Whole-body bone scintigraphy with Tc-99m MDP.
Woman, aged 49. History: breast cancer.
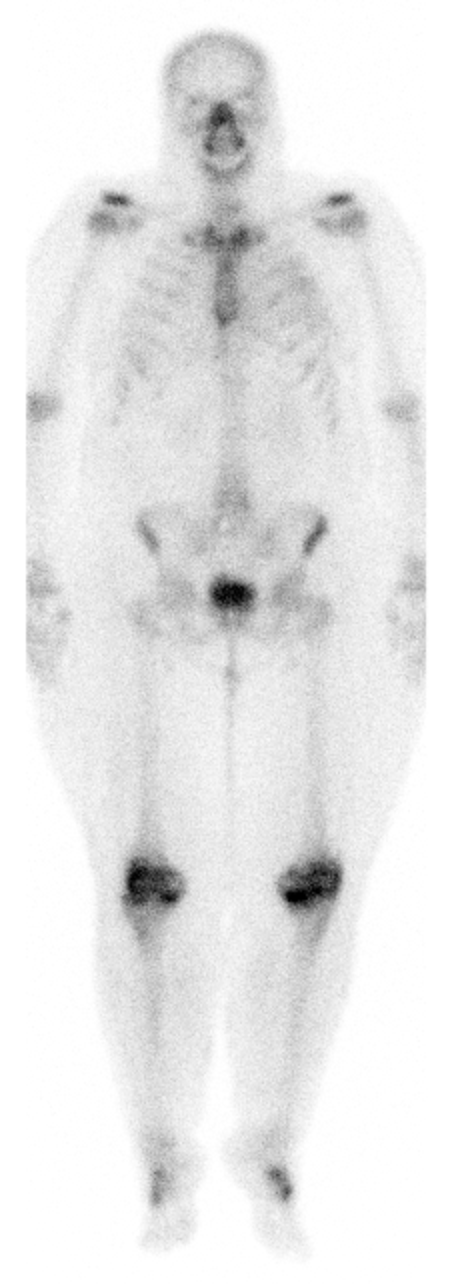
Anterior view.
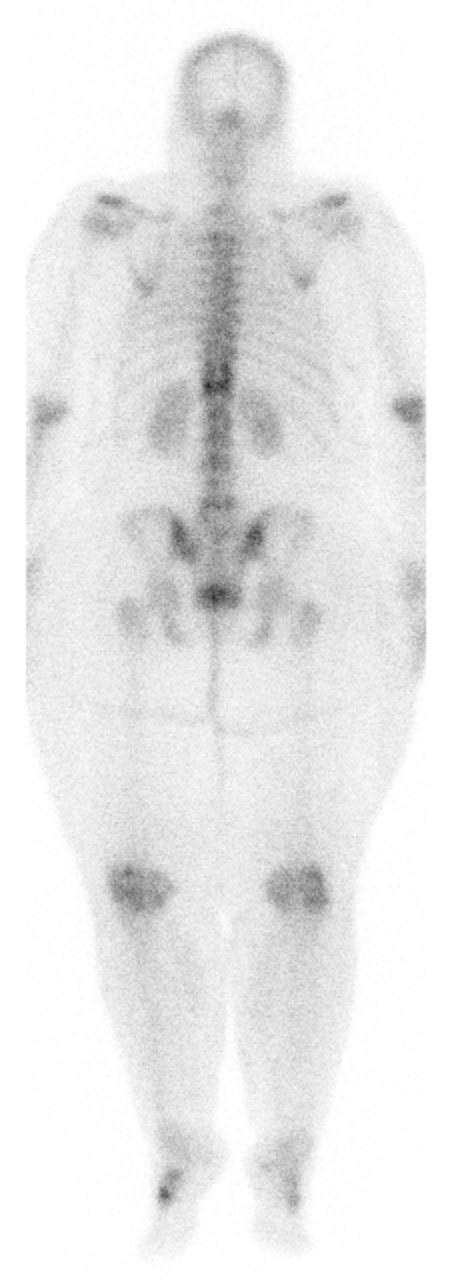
Posterior view.
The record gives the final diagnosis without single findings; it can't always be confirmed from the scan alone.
Nuclear physician's diagnosis: no bone metastases.